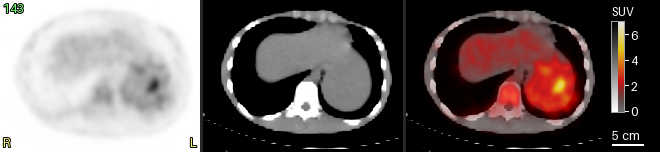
FDG PET/CT cross-sections from the top down: PET, CT and both together.
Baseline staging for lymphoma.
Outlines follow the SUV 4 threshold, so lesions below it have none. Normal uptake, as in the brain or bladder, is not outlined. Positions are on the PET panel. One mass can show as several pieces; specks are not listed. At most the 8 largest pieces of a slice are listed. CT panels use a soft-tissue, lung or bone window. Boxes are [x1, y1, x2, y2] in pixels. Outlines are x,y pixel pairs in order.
Slice 143, abdomen: tumour in the spleen, box [147, 80, 160, 92], SUVmax 5.9.
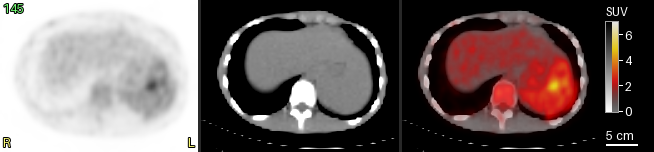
Slice 145, abdomen: tumour in the spleen, box [148, 80, 158, 90], SUVmax 5.2.
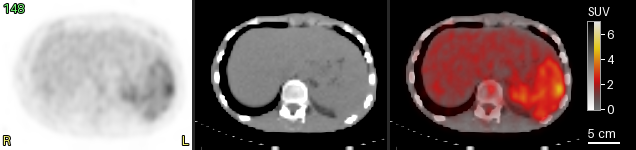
Slice 148, abdomen: tumour in the spleen, box [167, 85, 172, 93], SUVmax 4.6.
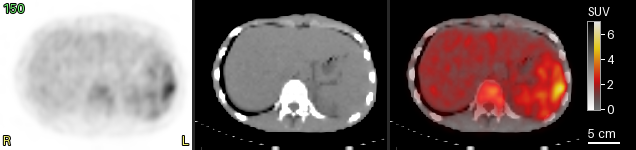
Slice 150, abdomen: tumour in the spleen, box [165, 83, 175, 98], SUVmax 5.8.
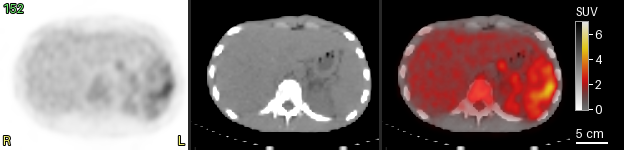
Slice 152, abdomen: tumour in the spleen, box [161, 83, 170, 95], SUVmax 4.8.
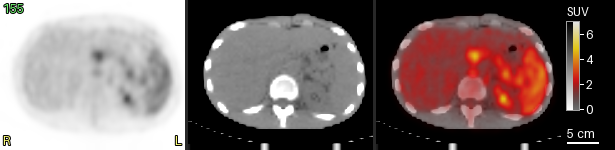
Slice 155, abdomen: tumour near the midline, box [95, 52, 103, 60], SUVmax 4.8.
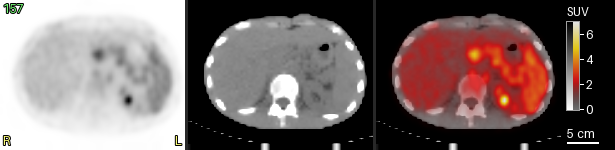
Slice 157, abdomen: tumour near the midline, box [95, 50, 103, 60], SUVmax 4.9.
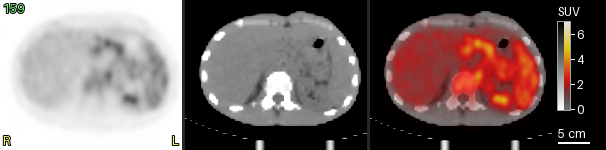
Slice 159, abdomen: tumour on the left, box [105, 42, 110, 45], SUVmax 4.4.
These slices show tumour at the level of the abdomen, mostly in the spleen; the highest SUV on them is 5.9.
Tissue diagnosis: Hodgkin lymphoma.